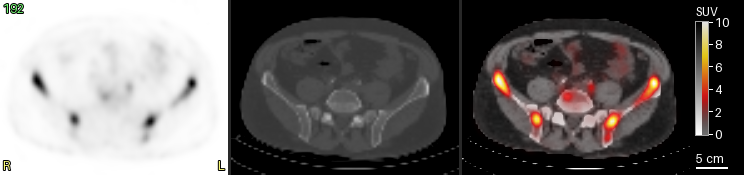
Axial 18F-FDG PET/CT slices; each shows PET in inverted grey, CT and fused PET/CT.
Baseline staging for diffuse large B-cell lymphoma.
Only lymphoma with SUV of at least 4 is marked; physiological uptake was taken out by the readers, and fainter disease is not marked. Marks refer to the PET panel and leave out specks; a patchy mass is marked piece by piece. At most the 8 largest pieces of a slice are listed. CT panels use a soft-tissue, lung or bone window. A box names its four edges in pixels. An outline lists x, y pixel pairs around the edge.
Slice 192, pelvis:
- In bone, on the right, outline [34, 71, 33, 85, 41, 93, 46, 93, 43, 79], SUVmax 10.1
- In bone, on the right, box left=70, top=113, right=80, bottom=125, SUVmax 8.5
- In bone, on the left, box left=143, top=115, right=155, bottom=128, SUVmax 9.7
- In bone, on the left, outline [189, 77, 188, 86, 183, 90, 182, 99, 195, 90, 195, 78], SUVmax 10.6
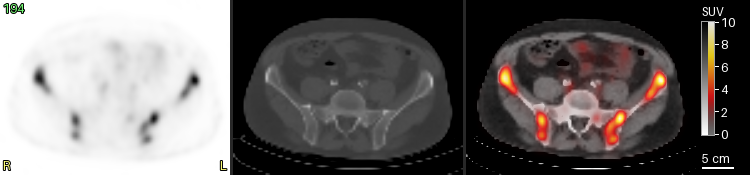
Slice 194, pelvis:
- In bone, on the right, outline [40, 66, 35, 71, 35, 82, 43, 90, 50, 90, 45, 83, 45, 73], SUVmax 9.1
- In bone, on the right, box left=72, top=115, right=80, bottom=127, SUVmax 7.3
- In bone, on the left, outline [154, 112, 140, 128, 140, 132, 145, 136, 142, 139, 144, 143, 150, 142, 150, 136, 145, 134, 145, 132, 158, 121, 160, 116], SUVmax 9.8
- In bone, on the left, outline [193, 73, 187, 79, 181, 98, 186, 98, 190, 89, 196, 88, 200, 82, 200, 78], SUVmax 9.7
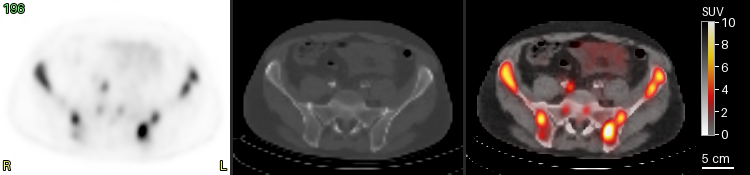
Slice 196, pelvis:
- In bone, on the right, outline [40, 62, 34, 68, 34, 77, 49, 91, 51, 83, 46, 73, 46, 66], SUVmax 7.9
- In bone, on the right, box left=70, top=112, right=80, bottom=125, SUVmax 8.6
- In bone, on the left, outline [154, 111, 149, 122, 141, 122, 137, 126, 137, 139, 140, 142, 150, 137, 150, 127, 161, 119], SUVmax 13.6
- In bone, on the left, outline [191, 69, 187, 81, 182, 86, 181, 95, 187, 95, 190, 92, 190, 84, 198, 81, 198, 74], SUVmax 7.9
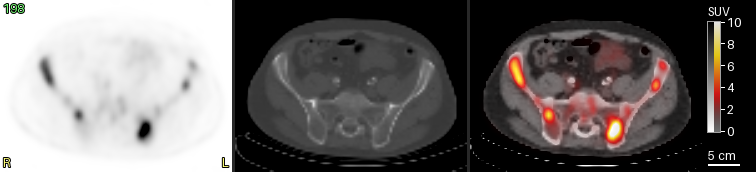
Slice 198, pelvis:
- In bone, on the right, outline [43, 60, 40, 63, 42, 76, 48, 85, 54, 85, 55, 80, 52, 78, 50, 65, 47, 60], SUVmax 7.8
- In bone, on the right, box left=75, top=110, right=82, bottom=120, SUVmax 7.5
- On the left, box left=137, top=120, right=152, bottom=142, SUVmax 14.4
- In bone, on the left, box left=182, top=82, right=190, bottom=90, SUVmax 5.9
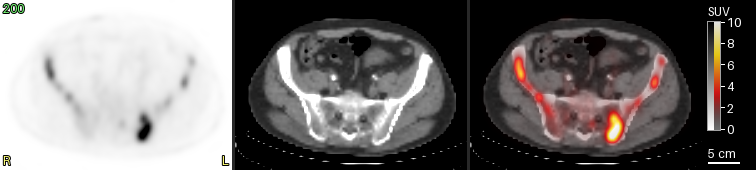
Slice 200, pelvis:
- In bone, on the right, outline [49, 59, 45, 63, 45, 70, 52, 81, 55, 74], SUVmax 6.9
- On the left, box left=137, top=113, right=152, bottom=143, SUVmax 13.1
- In bone, on the left, box left=182, top=80, right=187, bottom=85, SUVmax 4.8
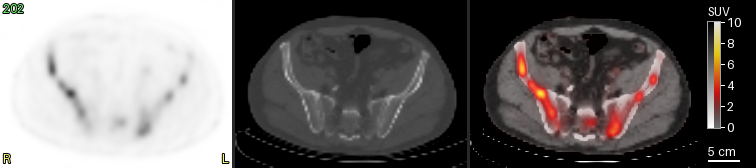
Slice 202, pelvis:
- In bone, on the right, box left=50, top=58, right=55, bottom=75, SUVmax 6.5
- In bone, on the right, outline [60, 83, 65, 95, 75, 100, 75, 91], SUVmax 7.7
- On the left, box left=140, top=125, right=150, bottom=135, SUVmax 4.7
- In bone, on the left, box left=182, top=78, right=185, bottom=83, SUVmax 4.2
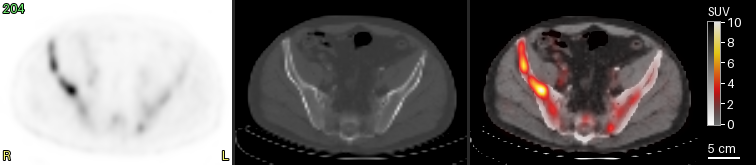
Slice 204, pelvis:
- In bone, on the right, box left=50, top=45, right=57, bottom=73, SUVmax 7.4
- In bone, on the right, outline [60, 78, 60, 85, 65, 92, 71, 98, 76, 98, 77, 88], SUVmax 10.1
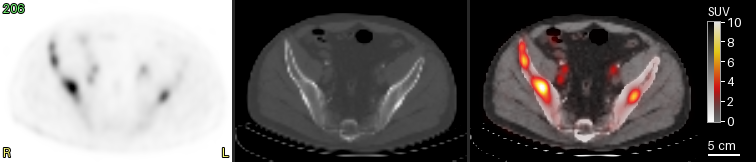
Slice 206, pelvis:
- In bone, on the right, box left=50, top=45, right=55, bottom=50, SUVmax 4.5
- In bone, on the right, box left=50, top=55, right=57, bottom=67, SUVmax 6.9
- In bone, on the right, box left=62, top=80, right=77, bottom=99, SUVmax 10.6
- In bone, on the left, box left=160, top=90, right=170, bottom=102, SUVmax 6.6
On these slices: tumour at the level of the pelvis, mostly in bone, on both sides, SUVmax 14.4.